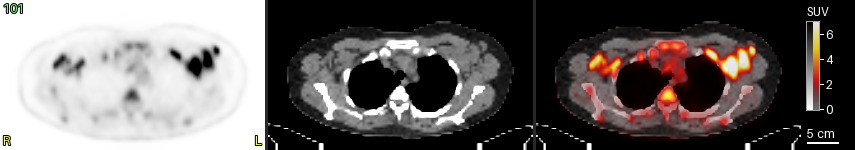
FDG PET/CT cross-sections from the top down: PET, CT and both together.
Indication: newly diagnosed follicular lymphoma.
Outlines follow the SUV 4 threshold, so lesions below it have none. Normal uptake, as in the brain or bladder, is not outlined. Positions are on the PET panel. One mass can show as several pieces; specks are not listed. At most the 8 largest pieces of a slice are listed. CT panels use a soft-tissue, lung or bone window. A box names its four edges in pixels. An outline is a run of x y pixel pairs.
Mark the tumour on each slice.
Slice 101, chest: tumour in the axilla, on the right, box left=54, top=56, right=69, bottom=69, SUVmax 6.6; on the right, box left=74, top=59, right=84, bottom=71, SUVmax 6.1; on the left, box left=171, top=49, right=181, bottom=61, SUVmax 8.5; in the axilla, on the left, outline 205 49 201 52 204 57 202 59 194 56 186 62 186 71 198 79 205 69 214 68 214 59, SUVmax 12.3; in the axilla, on the left, box left=214, top=46, right=219, bottom=56, SUVmax 8.0.
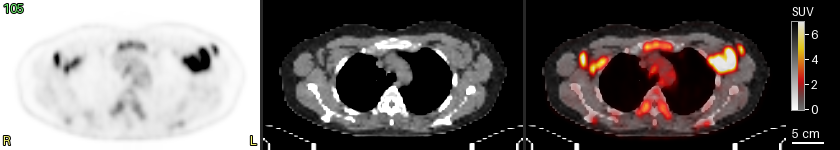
Slice 105, chest: tumour in the axilla, on the right, box left=54, top=53, right=59, bottom=66, SUVmax 8.8; on the right, box left=64, top=59, right=79, bottom=71, SUVmax 6.2; in the axilla, on the left, outline 200 48 197 56 192 53 190 56 184 56 184 63 195 74 206 71 211 61 209 51, SUVmax 12.9; in the axilla, on the left, box left=212, top=46, right=217, bottom=53, SUVmax 6.7.
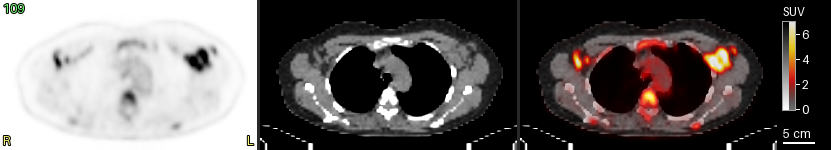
Slice 109, chest: tumour in the axilla, on the right, box left=53, top=56, right=61, bottom=69, SUVmax 7.9; in the axilla, on the left, box left=186, top=48, right=209, bottom=71, SUVmax 9.9.
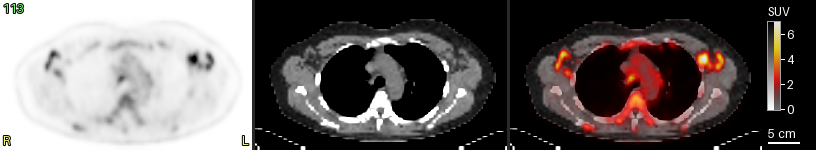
Slice 113, chest: tumour in the axilla, on the left, box left=188, top=54, right=199, bottom=64, SUVmax 8.8; in the axilla, on the left, box left=206, top=54, right=214, bottom=69, SUVmax 5.9.
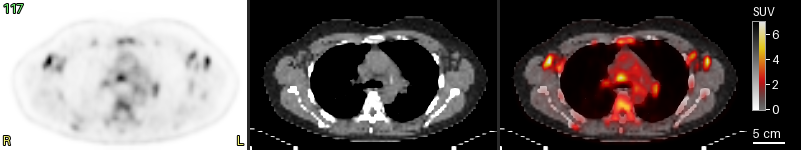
Slice 117, chest: tumour in the axilla, on the left, box left=206, top=59, right=209, bottom=66, SUVmax 6.6.
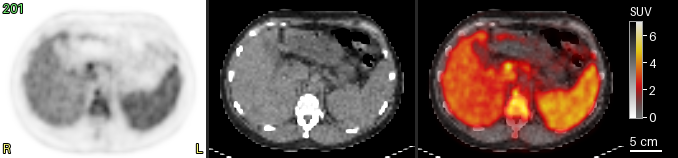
Slice 201, abdomen: tumour near the midline, box left=94, top=89, right=99, bottom=94, SUVmax 5.5.
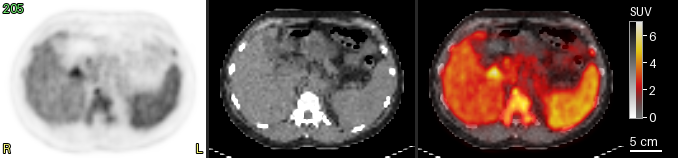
Slice 205, abdomen: tumour on the right, box left=69, top=66, right=84, bottom=79, SUVmax 6.4; in bone, near the midline, box left=94, top=89, right=104, bottom=99, SUVmax 5.3.
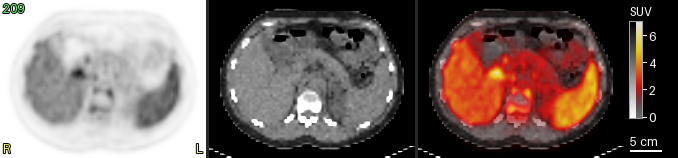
Slice 209, abdomen: tumour on the right, box left=71, top=69, right=86, bottom=79, SUVmax 6.5; on the left, box left=107, top=89, right=112, bottom=97, SUVmax 5.1.
On these slices: tumour from the chest to the abdomen, mostly in the axilla, on both sides, SUVmax 12.9.